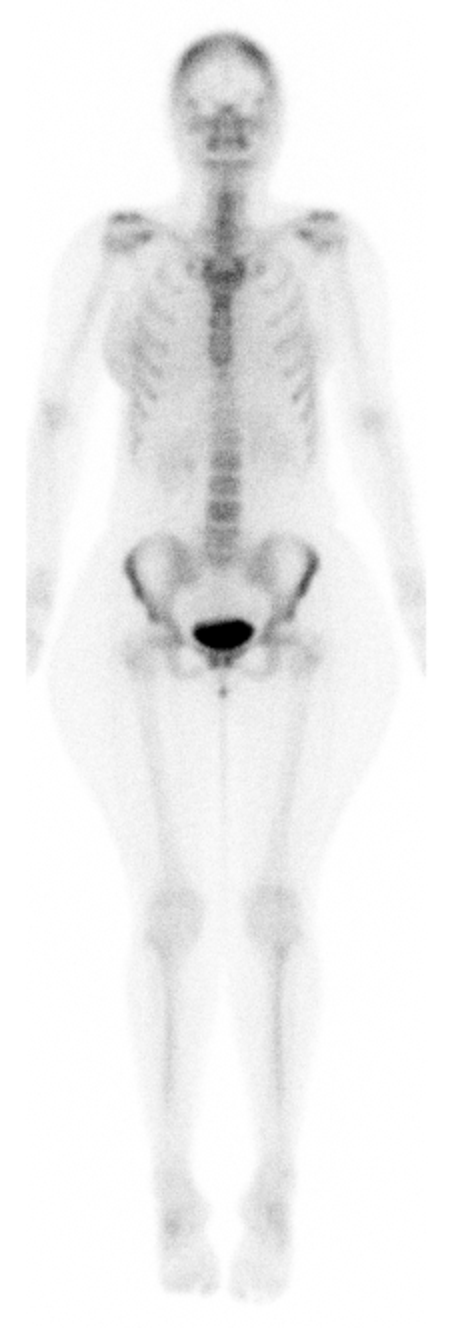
Anterior projection.
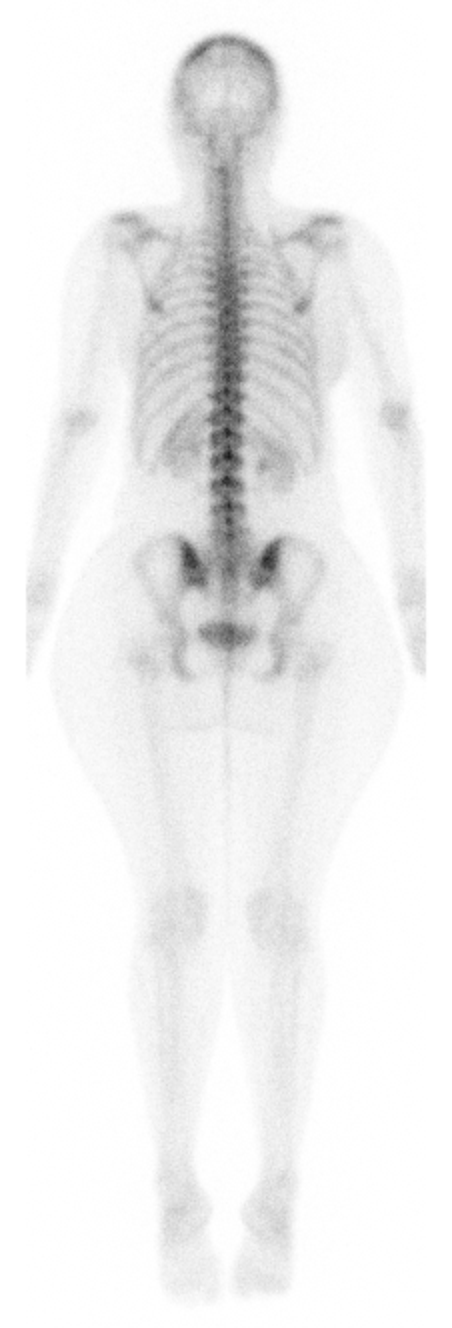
Posterior projection.
Planar whole-body bone scan, 99mTc-MDP.
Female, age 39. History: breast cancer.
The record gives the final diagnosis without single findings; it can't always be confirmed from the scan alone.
Impression: no bone metastases.